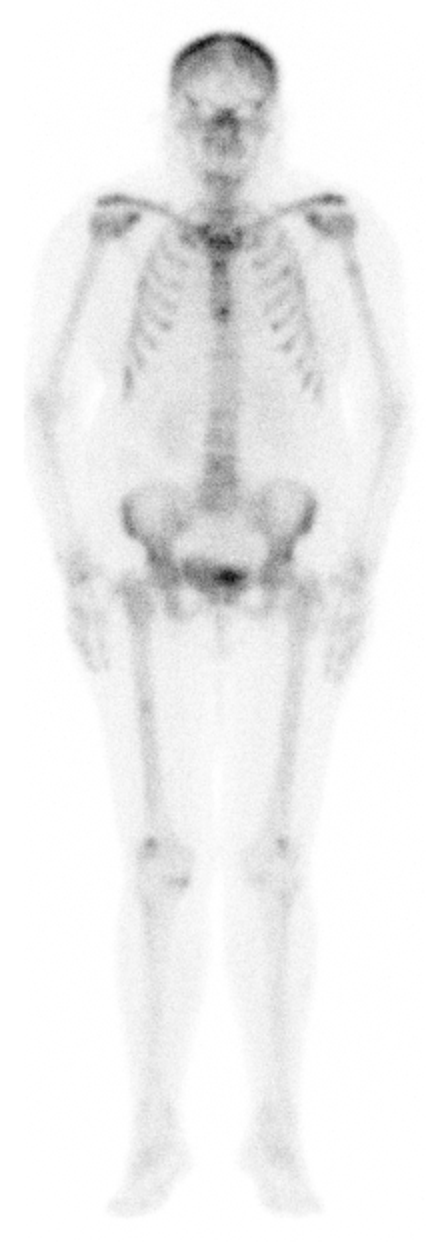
Anterior view.
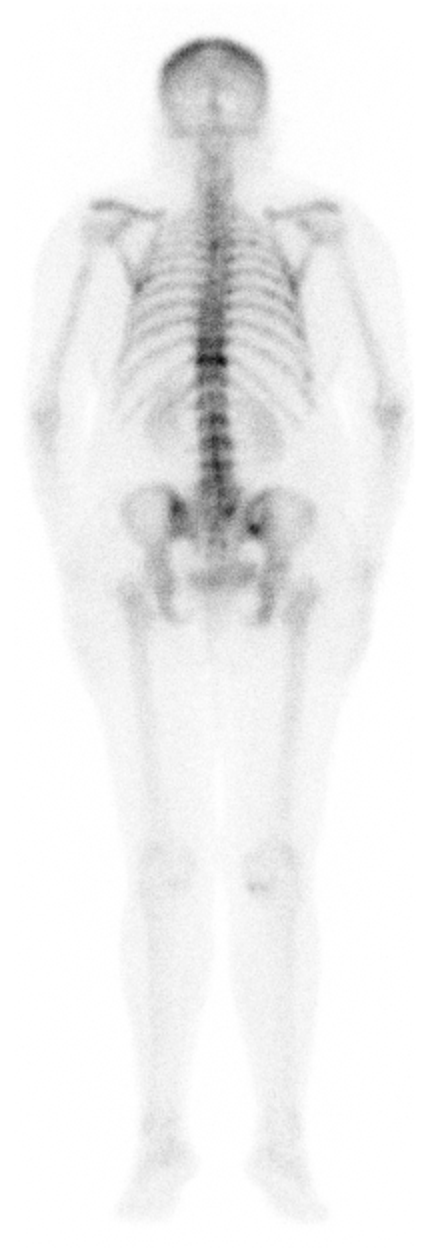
Posterior view.
Whole-body Tc-99m MDP bone scan.
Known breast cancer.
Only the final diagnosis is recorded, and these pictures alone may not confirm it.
Reported diagnosis: bone metastases.